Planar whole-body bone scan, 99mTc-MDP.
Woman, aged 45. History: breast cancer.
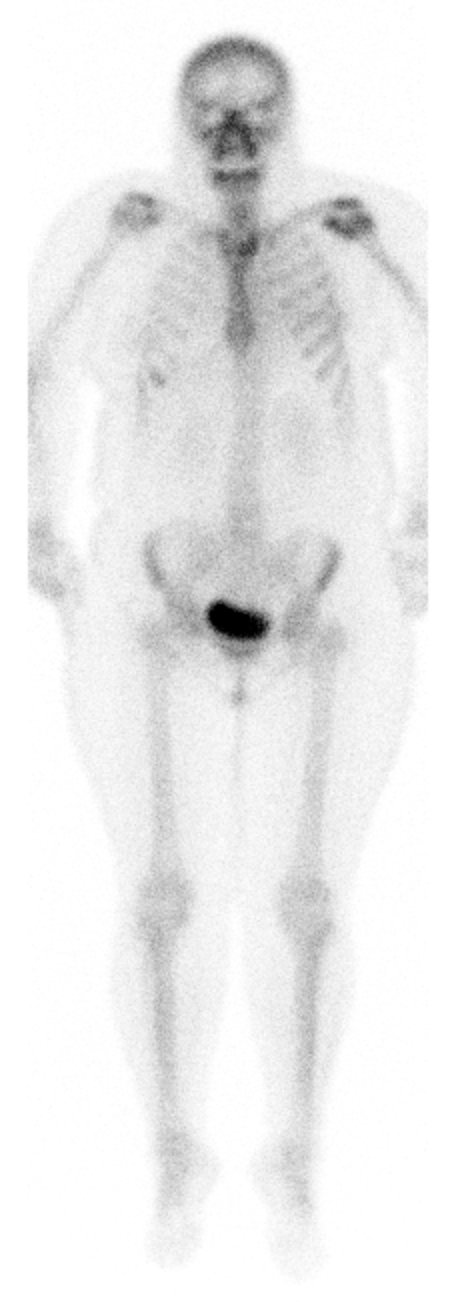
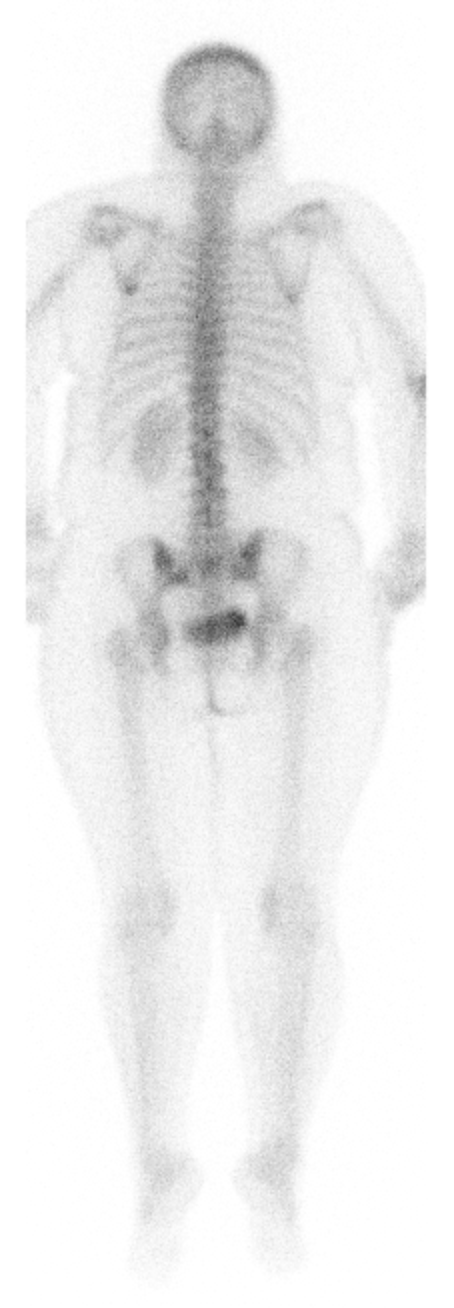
Anterior and posterior views.
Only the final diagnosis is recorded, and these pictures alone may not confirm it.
Conclusion: no bone metastases.